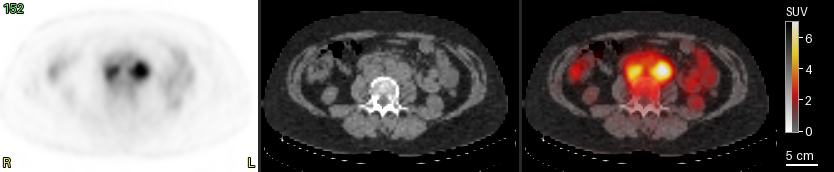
Axial 18F-FDG PET/CT slices; each shows PET in inverted grey, CT and fused PET/CT.
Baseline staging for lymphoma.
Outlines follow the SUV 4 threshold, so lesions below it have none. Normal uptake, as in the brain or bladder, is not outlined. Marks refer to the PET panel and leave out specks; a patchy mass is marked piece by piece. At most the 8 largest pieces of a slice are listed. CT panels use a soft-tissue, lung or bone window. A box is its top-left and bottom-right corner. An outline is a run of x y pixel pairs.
Slice 152, abdomen: tumour on the right, box (105, 65), (120, 80), SUVmax 5.7; on the left, box (128, 62), (150, 82), SUVmax 7.4.
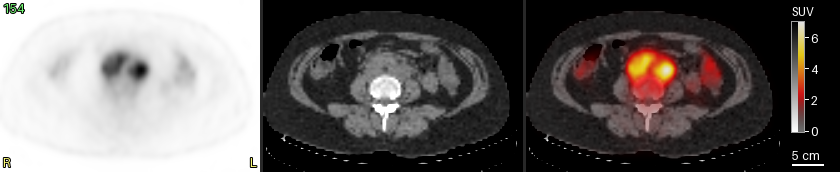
Slice 154, abdomen: tumour on the right, box (102, 55), (125, 77), SUVmax 5.4; on the left, box (130, 62), (148, 80), SUVmax 6.9.
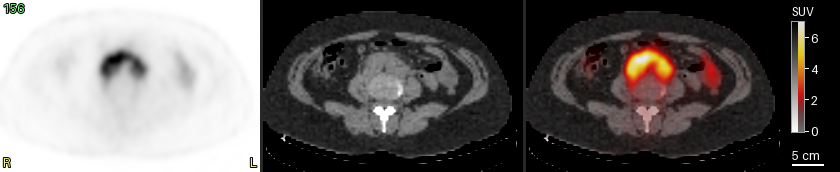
Slice 156, abdomen: tumour on both sides of the midline, outline 120 50 105 58 102 64 102 74 105 77 110 77 124 62 131 62 132 71 138 75 145 72 142 62 137 57, SUVmax 7.4.
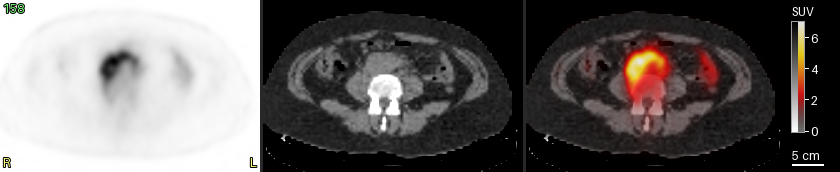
Slice 158, abdomen: tumour mainly on the right, crossing the midline, outline 118 52 116 55 106 57 100 68 100 74 105 82 110 82 115 77 124 62 129 60 133 65 138 64 129 52, SUVmax 7.2.
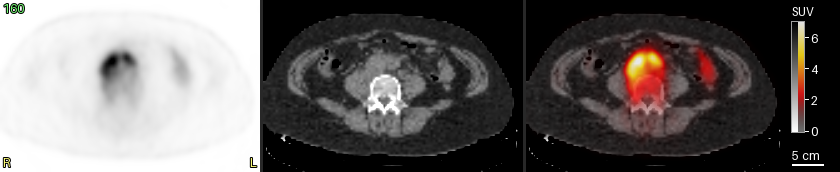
Slice 160, abdomen: tumour mainly on the right, crossing the midline, outline 113 52 102 64 102 76 106 80 118 74 118 66 122 62 126 65 135 64 135 60 127 52 119 55, SUVmax 7.4.
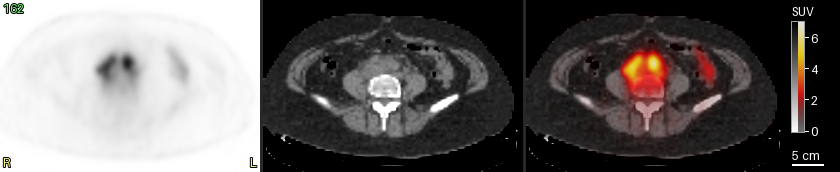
Slice 162, abdomen: tumour on the right, outline 111 57 100 68 103 77 110 77 110 69 115 64 115 58, SUVmax 5.4; near the midline, box (122, 57), (133, 72), SUVmax 6.3.
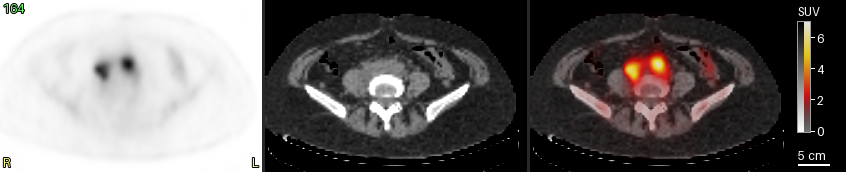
Slice 164, abdomen: tumour on the right, box (95, 65), (107, 80), SUVmax 5.9; near the midline, box (122, 57), (135, 72), SUVmax 6.7.
On these slices: tumour at the level of the abdomen, on both sides, SUVmax 7.4.
Tissue diagnosis: follicular lymphoma.